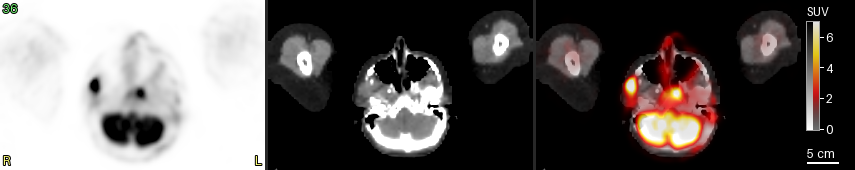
Axial 18F-FDG PET/CT slices; each shows PET in inverted grey, CT and fused PET/CT.
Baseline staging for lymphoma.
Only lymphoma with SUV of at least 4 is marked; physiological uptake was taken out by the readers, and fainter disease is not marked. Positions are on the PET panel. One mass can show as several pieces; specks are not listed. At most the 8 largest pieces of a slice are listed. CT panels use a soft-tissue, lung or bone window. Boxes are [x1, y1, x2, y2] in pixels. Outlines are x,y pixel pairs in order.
Slice 36, face and skull base: tumour on the right, box [90, 77, 100, 95], SUVmax 10.9; on the left, box [133, 87, 145, 100], SUVmax 8.4.
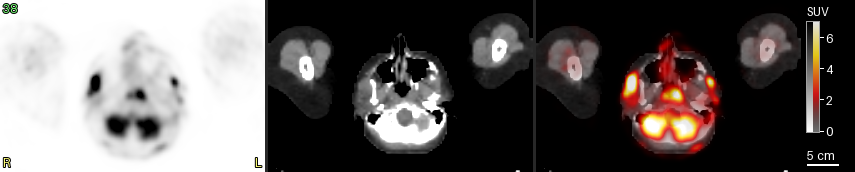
Slice 38, neck: tumour on the right, box [87, 75, 100, 95], SUVmax 12.6; near the midline, box [128, 90, 145, 102], SUVmax 8.4; on the left, box [170, 77, 178, 87], SUVmax 7.4.
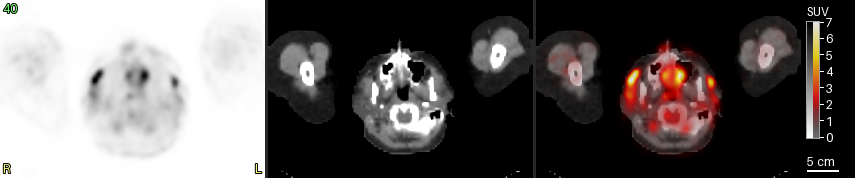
Slice 40, neck: tumour on the right, box [92, 70, 103, 85], SUVmax 7.5; on the left, box [172, 78, 178, 85], SUVmax 5.3.
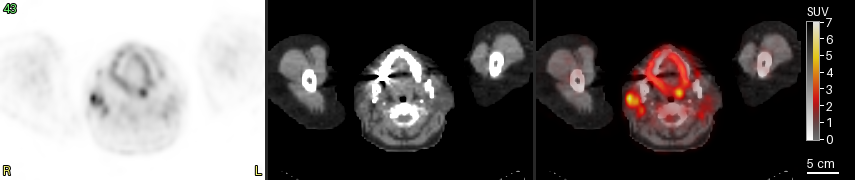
Slice 43, neck: tumour on the right, box [90, 95, 102, 105], SUVmax 6.6.
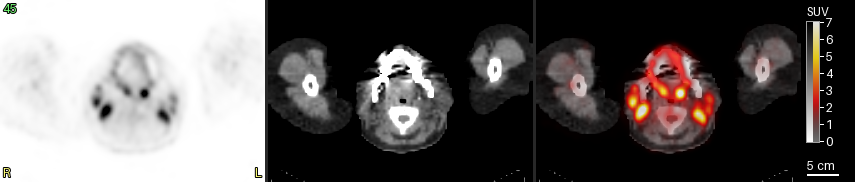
Slice 45, neck: tumour on the right, box [92, 97, 100, 107], SUVmax 6.5; on the right, box [100, 105, 113, 120], SUVmax 9.7; on the left, box [157, 110, 170, 122], SUVmax 6.9.
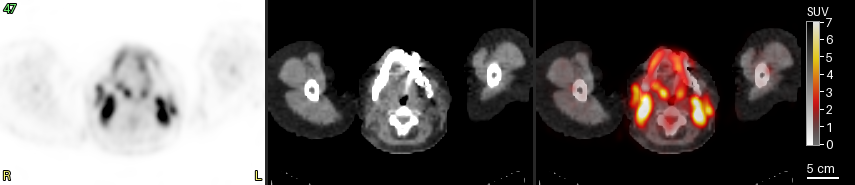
Slice 47, neck: tumour on the right, box [97, 85, 103, 100], SUVmax 5.1; on the right, box [100, 95, 115, 123], SUVmax 10.5; on the left, outline [156,97,157,119,167,125,170,122,170,117,175,114,175,108,171,104,169,110,165,101,161,97], SUVmax 10.0.
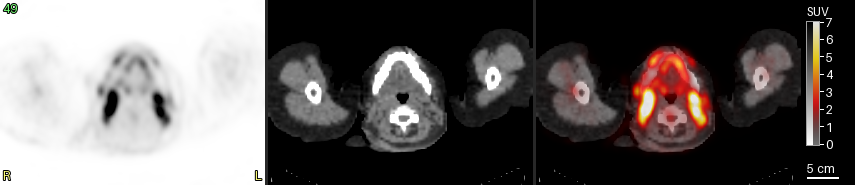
Slice 49, neck: tumour on the right, box [100, 88, 103, 95], SUVmax 4.7; on the right, outline [111,90,107,94,107,101,102,109,102,119,107,123,118,109,120,98,117,90], SUVmax 11.8; on the left, outline [154,92,152,104,155,107,155,114,163,125,167,125,170,118,165,111,165,98,159,92], SUVmax 9.5.
These slices show tumour from the skull base to the neck, on both sides; the highest SUV on them is 12.6.
Histology: follicular lymphoma.